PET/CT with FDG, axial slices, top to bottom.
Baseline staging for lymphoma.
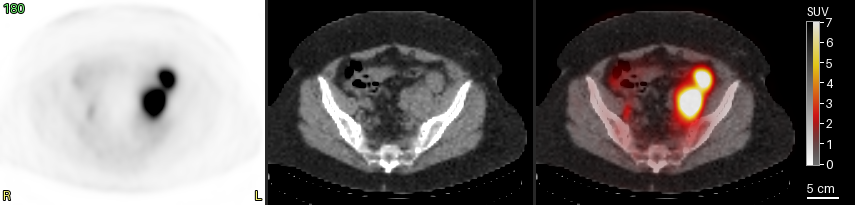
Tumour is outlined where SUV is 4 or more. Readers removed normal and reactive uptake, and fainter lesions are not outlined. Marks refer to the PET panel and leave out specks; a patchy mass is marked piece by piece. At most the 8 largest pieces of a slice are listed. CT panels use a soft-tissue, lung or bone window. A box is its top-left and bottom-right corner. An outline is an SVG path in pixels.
Slice 180, pelvis: tumour on the left, outline M161 70L157 74V81L160 84L156 87H149L142 94V111L151 120H157L163 114L168 94L175 87V73L172 70Z, SUVmax 14.6.
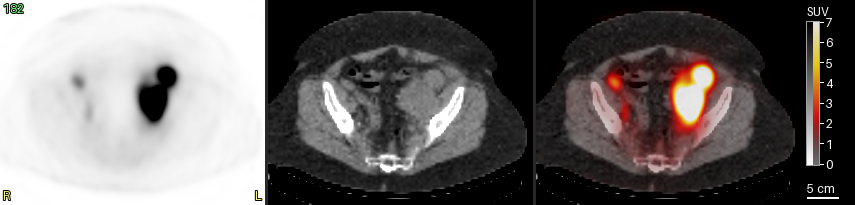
Slice 182, pelvis: tumour on the left, outline M161 65L155 71L154 82L146 80L137 89V104L140 107V112L151 125H157L163 119L168 109V96L178 81V74L174 67Z, SUVmax 16.1.
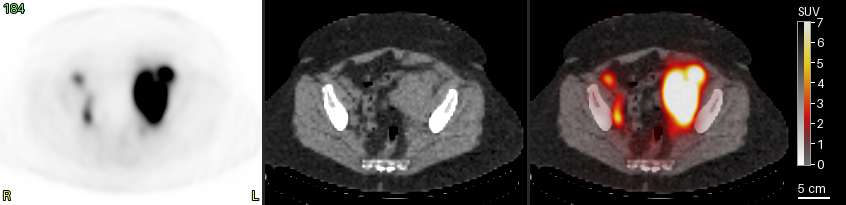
Slice 184, pelvis: tumour on the right, box (85, 110), (90, 122), SUVmax 5.3; on the left, outline M160 65L156 70L147 68L140 70L132 86V99L135 102V107L148 125H159L165 117L167 99L170 97V86L175 79V71L171 67Z, SUVmax 16.0.
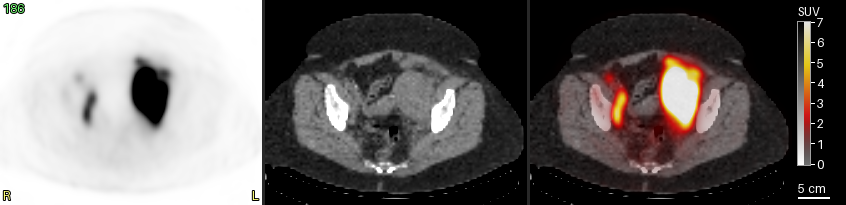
Slice 186, pelvis: tumour on the right, outline M90 95L82 117L86 123L90 122V111L95 104V96Z, SUVmax 6.1; on the left, outline M138 60L130 90L132 104L153 128H158L165 117L167 99L170 97V83L167 78L171 73L149 65L144 60Z, SUVmax 15.7.
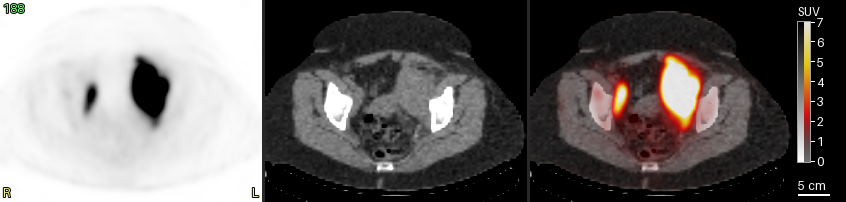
Slice 188, pelvis: tumour on the right, box (85, 85), (97, 112), SUVmax 8.7; on the left, outline M138 57L135 60L137 64L132 73L130 92L137 109L156 125L165 111L170 81L160 74V71L149 60Z, SUVmax 16.3.
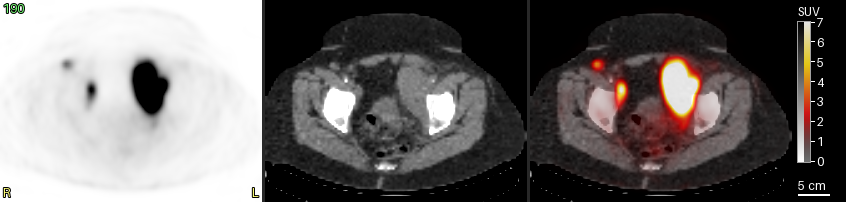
Slice 190, pelvis: tumour on the right, box (87, 83), (95, 99), SUVmax 7.5; on the left, outline M140 60L132 68V91L142 111L154 117L165 104V96L170 81L160 74L152 60Z, SUVmax 15.1.
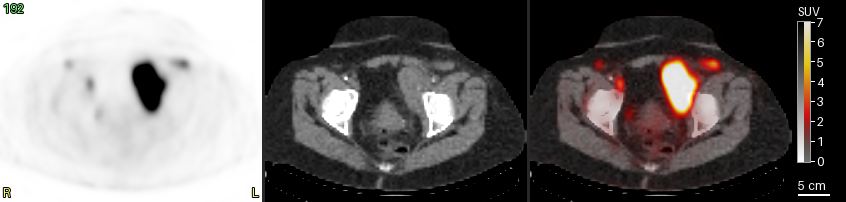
Slice 192, pelvis: tumour on the left, outline M141 62L132 68V84L142 106L148 112H157L160 109L162 94L167 84L164 77L157 73L151 62Z, SUVmax 14.6.
On these slices: tumour at the level of the pelvis, on both sides, SUVmax 16.3.
Histology: follicular lymphoma.